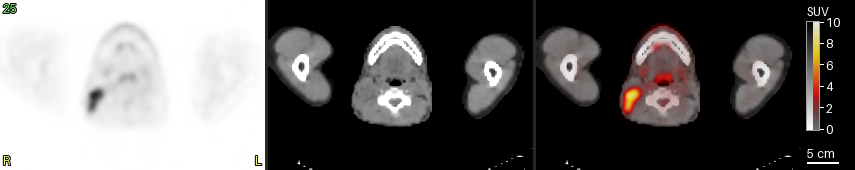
Axial 18F-FDG PET/CT slices; each shows PET in inverted grey, CT and fused PET/CT.
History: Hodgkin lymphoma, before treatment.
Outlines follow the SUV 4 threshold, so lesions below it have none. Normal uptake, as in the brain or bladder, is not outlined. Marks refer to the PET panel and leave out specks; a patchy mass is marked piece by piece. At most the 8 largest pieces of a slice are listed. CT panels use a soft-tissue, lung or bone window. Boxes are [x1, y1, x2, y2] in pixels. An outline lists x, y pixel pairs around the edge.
{"slice": 25, "level": "neck", "tumour": [{"place": "on the right", "outline": [99, 88, 90, 93, 90, 103, 87, 109, 91, 113, 103, 96, 103, 91], "suv_max": 8.9}]}
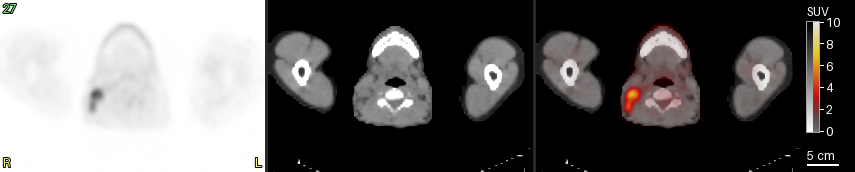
{"slice": 27, "level": "neck", "tumour": [{"place": "on the right", "outline": [93, 90, 90, 96, 92, 98, 91, 111, 95, 109, 95, 101, 104, 96, 100, 90], "suv_max": 6.7}]}
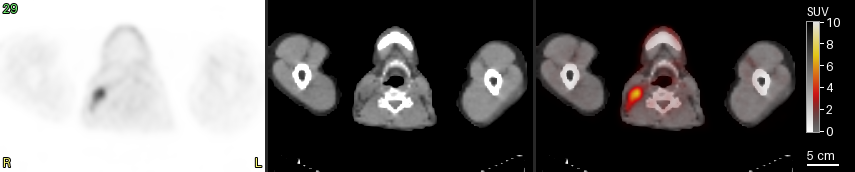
{"slice": 29, "level": "neck", "tumour": [{"place": "on the right", "box": [92, 87, 105, 102], "suv_max": 7.0}]}
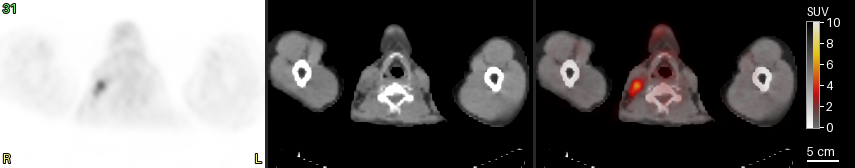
{"slice": 31, "level": "neck", "tumour": [{"place": "on the right", "box": [97, 83, 105, 90], "suv_max": 5.9}]}
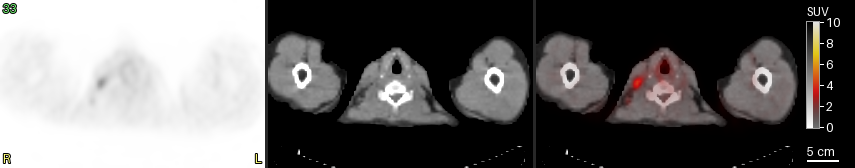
{"slice": 33, "level": "neck", "tumour": [{"place": "on the right", "box": [100, 80, 103, 85], "suv_max": 4.2}]}
On these slices: tumour at the level of the neck, on the right, SUVmax 8.9.